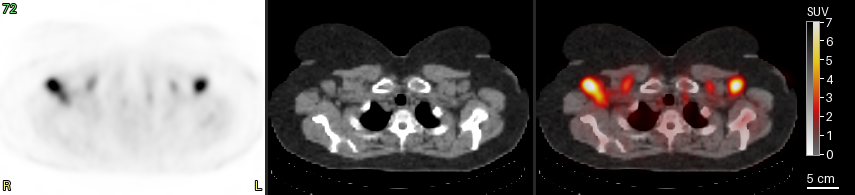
FDG PET/CT cross-sections from the top down: PET, CT and both together.
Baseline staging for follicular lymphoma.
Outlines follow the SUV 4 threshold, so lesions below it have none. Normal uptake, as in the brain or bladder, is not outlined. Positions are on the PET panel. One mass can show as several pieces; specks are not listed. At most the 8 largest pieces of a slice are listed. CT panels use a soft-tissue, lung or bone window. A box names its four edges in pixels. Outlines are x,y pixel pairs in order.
Slice 72, lower neck and thoracic inlet:
- In the axilla, on the right, box left=47, top=80, right=65, bottom=100, SUVmax 8.9
- In the axilla, on the left, box left=195, top=80, right=207, bottom=93, SUVmax 8.2
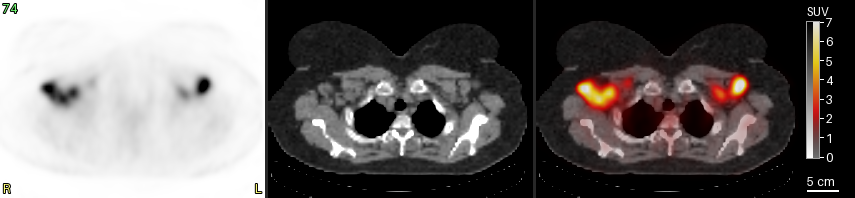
Slice 74, lower neck and thoracic inlet:
- In the axilla, on the right, outline [45,83,42,86,43,93,60,105,67,105,78,96,77,88,70,88,63,93,58,89,55,83], SUVmax 7.8
- In the axilla, on the left, box left=197, top=78, right=210, bottom=95, SUVmax 9.9
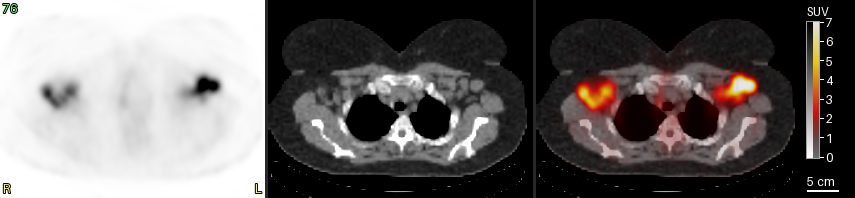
Slice 76, lower neck and thoracic inlet:
- In the axilla, on the right, outline [45,88,42,94,56,108,60,105,61,101,64,103,65,102,65,98,60,98,58,100,54,98,53,91,50,88], SUVmax 6.2
- On the right, box left=65, top=88, right=75, bottom=95, SUVmax 4.9
- In the axilla, on the left, outline [204,75,197,79,192,89,193,95,217,93,220,90,220,83,217,80,211,80], SUVmax 10.1
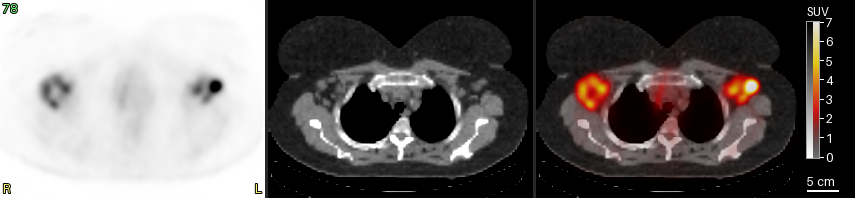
Slice 78, chest:
- In the axilla, on the right, box left=45, top=85, right=50, bottom=98, SUVmax 4.8
- In the axilla, on the right, box left=50, top=100, right=57, bottom=108, SUVmax 5.1
- In the axilla, on the right, box left=55, top=80, right=70, bottom=93, SUVmax 5.3
- In the axilla, on the left, box left=195, top=85, right=203, bottom=93, SUVmax 4.9
- In the axilla, on the left, outline [211,80,207,84,205,100,223,89,223,84,219,80], SUVmax 11.8
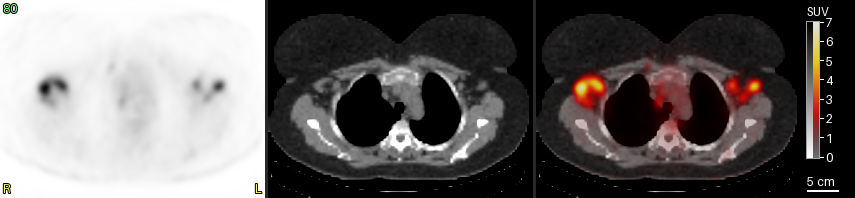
Slice 80, chest:
- In the axilla, on the right, outline [53,80,51,83,43,83,40,86,40,92,43,95,50,92,50,87,54,83,60,90,65,90,65,83,62,80], SUVmax 6.8
- In the axilla, on the left, box left=215, top=83, right=223, bottom=90, SUVmax 5.4
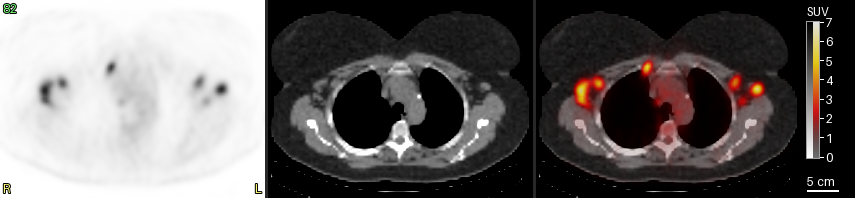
Slice 82, chest:
- In the axilla, on the right, box left=40, top=83, right=50, bottom=103, SUVmax 6.0
- In the axilla, on the right, box left=60, top=80, right=65, bottom=85, SUVmax 4.6
- On the right, box left=108, top=65, right=115, bottom=70, SUVmax 5.5
- In the axilla, on the left, box left=217, top=85, right=225, bottom=93, SUVmax 6.2
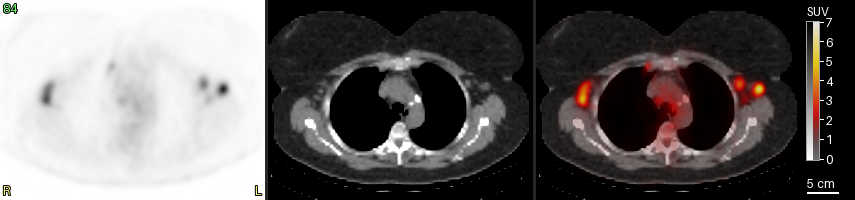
Slice 84, chest:
- In the axilla, on the right, box left=43, top=93, right=50, bottom=103, SUVmax 5.0
- In the axilla, on the left, box left=220, top=85, right=228, bottom=93, SUVmax 6.4
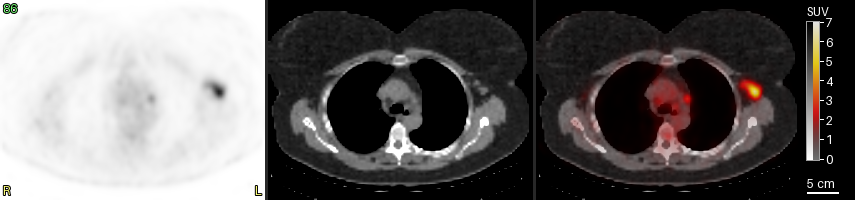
Slice 86, chest: tumour in the axilla, on the left, box left=212, top=85, right=223, bottom=98, SUVmax 6.2.
These slices show tumour from the thoracic inlet to the chest, in the axilla, on both sides; the highest SUV on them is 11.8.